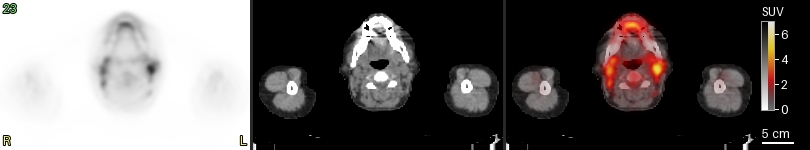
Axial 18F-FDG PET/CT slices; each shows PET in inverted grey, CT and fused PET/CT.
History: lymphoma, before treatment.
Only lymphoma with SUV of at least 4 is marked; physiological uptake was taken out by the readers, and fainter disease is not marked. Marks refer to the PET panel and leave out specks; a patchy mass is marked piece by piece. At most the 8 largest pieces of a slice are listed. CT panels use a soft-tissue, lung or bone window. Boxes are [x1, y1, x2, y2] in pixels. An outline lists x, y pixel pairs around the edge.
{"slice": 23, "level": "neck", "tumour": [{"place": "on the left", "box": [147, 65, 156, 75], "suv_max": 5.9}]}
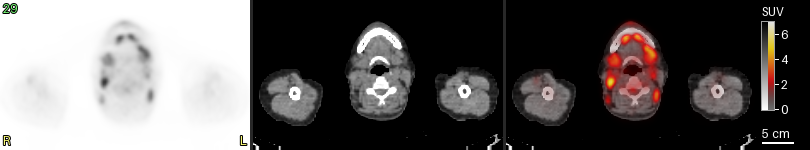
{"slice": 29, "level": "neck", "tumour": [{"place": "on the right", "box": [103, 79, 108, 85], "suv_max": 5.5}]}
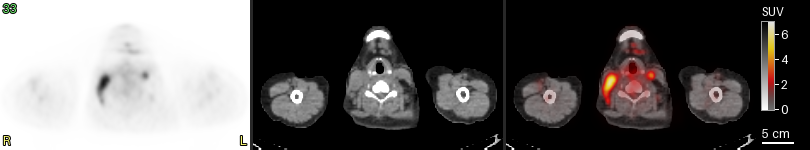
{"slice": 33, "level": "neck", "tumour": [{"place": "on the right", "outline": [105, 74, 99, 83, 100, 92, 110, 82, 110, 78], "suv_max": 6.4}]}
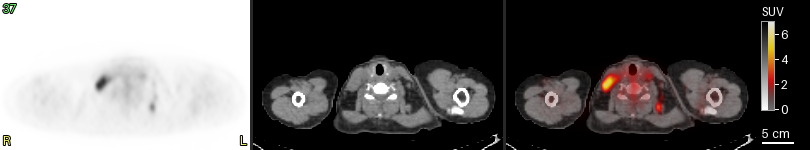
{"slice": 37, "level": "neck", "tumour": [{"place": "on the right", "box": [98, 78, 106, 89], "suv_max": 5.6}]}
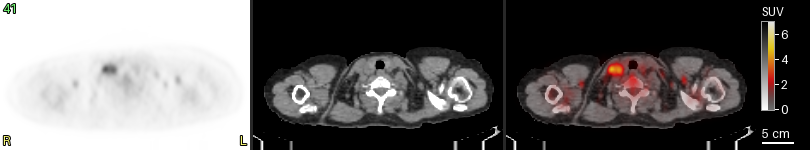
{"slice": 41, "level": "lower neck and thoracic inlet", "tumour": [{"place": "on the right", "box": [104, 67, 108, 72], "suv_max": 4.7}]}
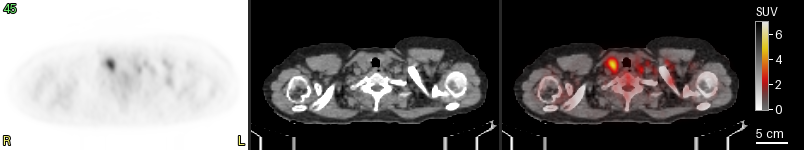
{"slice": 45, "level": "lower neck and thoracic inlet", "tumour": [{"place": "on the right", "box": [108, 61, 113, 68], "suv_max": 5.4}]}
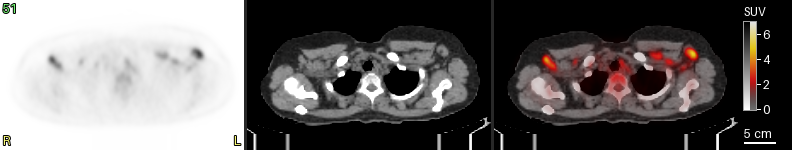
{"slice": 51, "level": "lower neck and thoracic inlet", "tumour": [{"place": "in the axilla, on the left", "box": [195, 51, 201, 58], "suv_max": 5.3}]}
These slices show tumour from the neck to the thoracic inlet, on both sides; the highest SUV on them is 6.4.
Tissue diagnosis: follicular lymphoma.